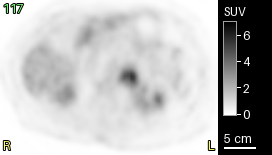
Axial 18F-FDG PET slices in inverted grey.
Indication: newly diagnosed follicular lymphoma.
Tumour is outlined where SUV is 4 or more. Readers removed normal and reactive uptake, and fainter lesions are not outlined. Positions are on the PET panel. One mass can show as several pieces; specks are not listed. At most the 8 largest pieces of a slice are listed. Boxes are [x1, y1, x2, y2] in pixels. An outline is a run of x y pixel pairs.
Slice 117, abdomen: tumour on the left, box [123, 70, 135, 83], SUVmax 5.6.
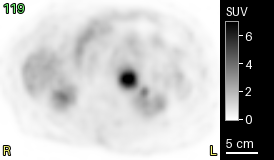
Slice 119, abdomen: tumour on the left, box [120, 70, 138, 88], SUVmax 7.9.
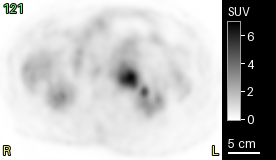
Slice 121, abdomen: tumour on the left, box [120, 70, 137, 88], SUVmax 6.9.
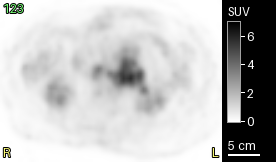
Slice 123, abdomen: tumour on the left, outline 125 60 115 77 121 85 134 85 142 79 142 73 133 72 130 63, SUVmax 5.8.
On these slices: tumour at the level of the abdomen, on the left, SUVmax 7.9.